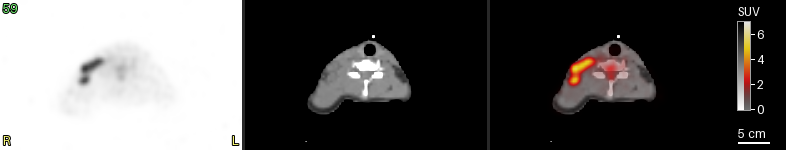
PET/CT with FDG, axial slices, top to bottom.
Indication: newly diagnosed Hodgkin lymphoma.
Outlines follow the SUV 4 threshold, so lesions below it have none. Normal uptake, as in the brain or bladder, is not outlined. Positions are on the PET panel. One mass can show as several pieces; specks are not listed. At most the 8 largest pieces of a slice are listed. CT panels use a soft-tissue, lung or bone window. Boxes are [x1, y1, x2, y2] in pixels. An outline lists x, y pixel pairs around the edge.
{"slice": 59, "level": "lower neck and thoracic inlet", "tumour": [{"place": "on the right", "outline": [96, 60, 88, 65, 83, 65, 82, 72, 92, 70, 103, 61], "suv_max": 5.6}]}
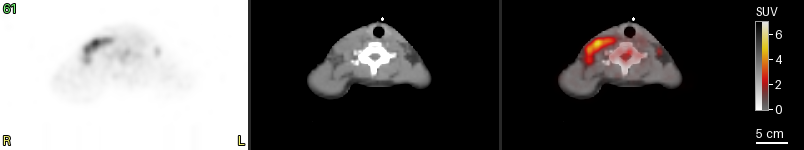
{"slice": 61, "level": "lower neck and thoracic inlet", "tumour": [{"place": "on the right", "box": [85, 40, 100, 50], "suv_max": 5.4}]}
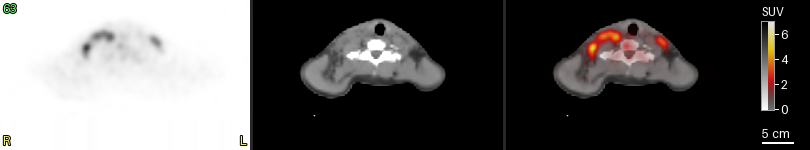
{"slice": 63, "level": "lower neck and thoracic inlet", "tumour": [{"place": "on the right", "box": [85, 45, 90, 52], "suv_max": 5.7}, {"place": "on the right", "box": [107, 35, 113, 40], "suv_max": 4.4}]}
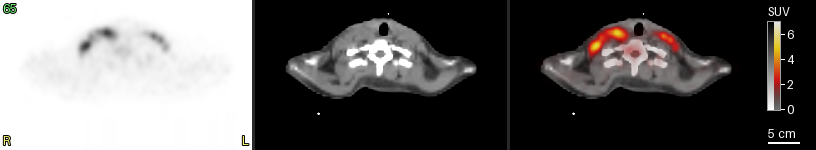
{"slice": 65, "level": "lower neck and thoracic inlet", "tumour": [{"place": "on the right", "box": [82, 42, 90, 50], "suv_max": 5.6}, {"place": "on the right", "box": [102, 30, 112, 37], "suv_max": 5.3}]}
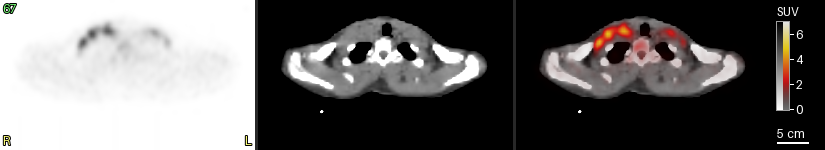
{"slice": 67, "level": "lower neck and thoracic inlet", "tumour": [{"place": "on the right", "box": [80, 40, 85, 45], "suv_max": 4.6}, {"place": "on the right", "box": [90, 30, 95, 38], "suv_max": 4.8}]}
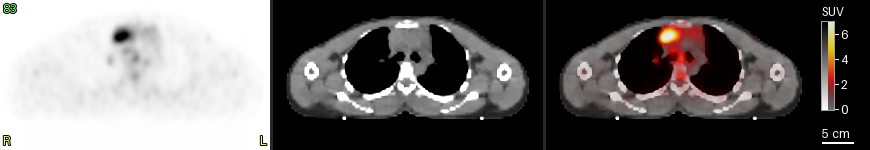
{"slice": 83, "level": "chest", "tumour": [{"place": "on the right", "box": [115, 30, 133, 43], "suv_max": 8.2}]}
These slices show tumour from the thoracic inlet to the chest, on the right; the highest SUV on them is 8.2.